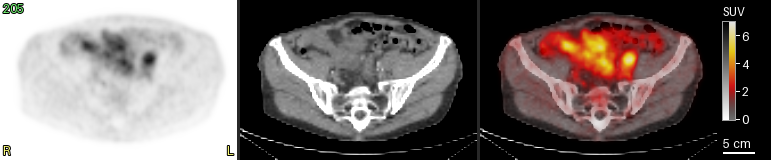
FDG PET/CT cross-sections from the top down: PET, CT and both together.
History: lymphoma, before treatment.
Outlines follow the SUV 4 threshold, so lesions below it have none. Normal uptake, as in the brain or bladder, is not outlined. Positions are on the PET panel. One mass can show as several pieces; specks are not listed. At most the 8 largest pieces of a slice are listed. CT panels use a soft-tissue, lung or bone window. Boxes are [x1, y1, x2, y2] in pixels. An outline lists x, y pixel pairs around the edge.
{"slice": 205, "level": "pelvis", "tumour": [{"place": "on the right", "box": [82, 41, 98, 53], "suv_max": 5.7}, {"place": "near the midline", "outline": [105, 37, 109, 49, 103, 54, 107, 59, 112, 59, 116, 57, 117, 53, 120, 53, 121, 55, 116, 63, 126, 73, 132, 71, 132, 64, 125, 58, 125, 41, 121, 37, 109, 39], "suv_max": 6.0}, {"place": "on the left", "box": [144, 53, 155, 66], "suv_max": 6.5}]}
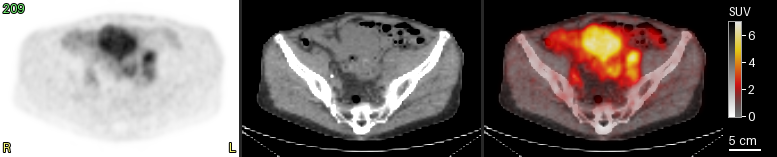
{"slice": 209, "level": "pelvis", "tumour": [{"place": "near the midline", "outline": [106, 27, 98, 34, 98, 47, 120, 64, 137, 49, 137, 37, 125, 30], "suv_max": 6.5}, {"place": "on the left", "box": [123, 66, 137, 75], "suv_max": 4.8}, {"place": "on the left", "box": [143, 52, 155, 77], "suv_max": 6.5}]}
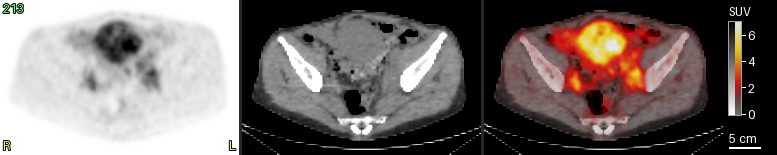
{"slice": 213, "level": "pelvis", "tumour": [{"place": "on the right", "box": [89, 77, 96, 89], "suv_max": 4.6}, {"place": "on both sides of the midline", "outline": [110, 23, 105, 25, 93, 37, 93, 42, 105, 59, 108, 59, 112, 64, 122, 64, 127, 57, 136, 55, 139, 52, 141, 39, 127, 30, 125, 23], "suv_max": 8.0}, {"place": "on the left", "box": [139, 64, 143, 68], "suv_max": 4.3}, {"place": "on the left", "box": [146, 68, 157, 82], "suv_max": 5.5}]}
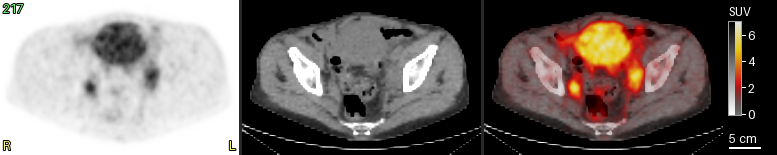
{"slice": 217, "level": "pelvis", "tumour": [{"place": "on the right", "box": [86, 82, 96, 93], "suv_max": 5.9}, {"place": "on both sides of the midline", "outline": [114, 23, 107, 25, 107, 28, 91, 44, 96, 55, 108, 64, 127, 66, 134, 64, 140, 57, 143, 57, 146, 52, 146, 44, 141, 39, 141, 35, 137, 33, 136, 25, 132, 23, 124, 25, 123, 23], "suv_max": 6.5}, {"place": "on the left", "box": [146, 68, 157, 87], "suv_max": 6.1}]}
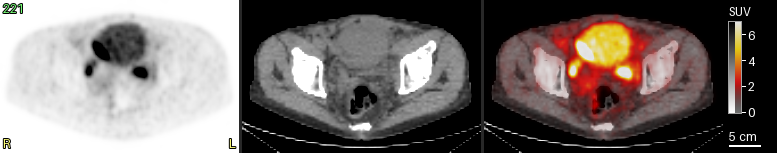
{"slice": 221, "level": "pelvis", "tumour": [{"place": "on both sides of the midline", "outline": [110, 25, 100, 35, 107, 45, 109, 63, 127, 66, 133, 62, 138, 62, 146, 52, 146, 37, 139, 26], "suv_max": 7.2}]}
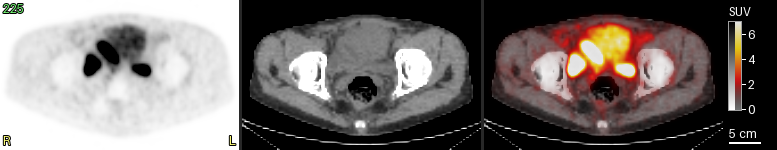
{"slice": 225, "level": "pelvis", "tumour": [{"place": "mainly on the left, crossing the midline", "outline": [124, 27, 121, 30, 112, 30, 105, 41, 121, 54, 121, 59, 136, 61, 146, 47, 146, 37, 141, 30, 136, 30, 134, 27], "suv_max": 6.7}]}
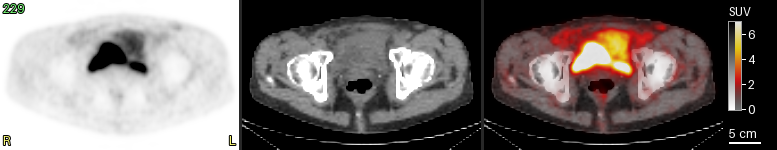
{"slice": 229, "level": "pelvis", "tumour": [{"place": "on the left", "outline": [132, 32, 131, 34, 121, 34, 121, 41, 116, 44, 125, 61, 132, 55, 135, 59, 143, 59, 141, 51, 143, 41], "suv_max": 10.8}]}
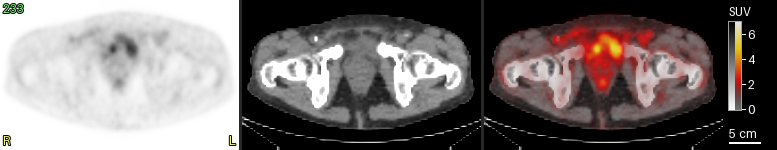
{"slice": 233, "level": "pelvis", "tumour": [{"place": "on the left", "box": [125, 39, 137, 55], "suv_max": 5.5}]}
On these slices: tumour at the level of the pelvis, on both sides, SUVmax 10.8.
Histology: follicular lymphoma.